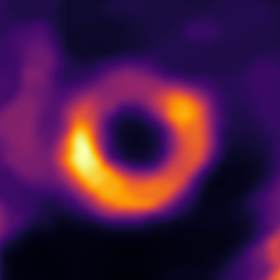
Tc-99m MIBI myocardial perfusion SPECT at rest, CZT camera.
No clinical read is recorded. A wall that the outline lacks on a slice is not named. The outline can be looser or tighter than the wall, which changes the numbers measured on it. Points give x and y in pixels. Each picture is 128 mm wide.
Short axis, apical third.
Anterior wall at x=133, y=84, lateral wall at x=194, y=142, inferior wall at x=133, y=197 and septum at x=77, y=142.
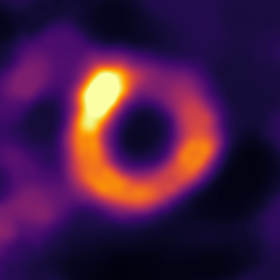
Mid-ventricular short-axis slice.
Anterior wall at x=141, y=77, lateral wall at x=200, y=136, inferior wall at x=141, y=194 and septum at x=85, y=135.
Mean counts as a share of the ventricle's peak: anterior wall 44%, lateral wall 51%, inferior wall 48% and septum 61%.
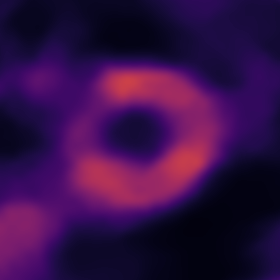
Basal short-axis slice.
Anterior wall at x=146, y=83, lateral wall at x=201, y=137, inferior wall at x=146, y=190 and septum at x=79, y=138.
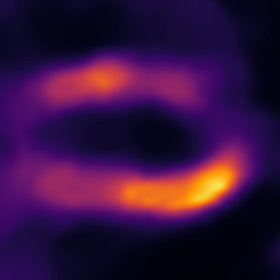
Vertical long-axis slice.
Anterior wall at x=130, y=77, apex at x=233, y=152 and inferior wall at x=131, y=194.
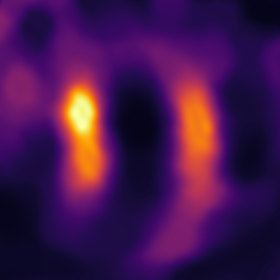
Horizontal long-axis slice.
Apex at x=151, y=51, lateral wall at x=200, y=150 and septum at x=84, y=150.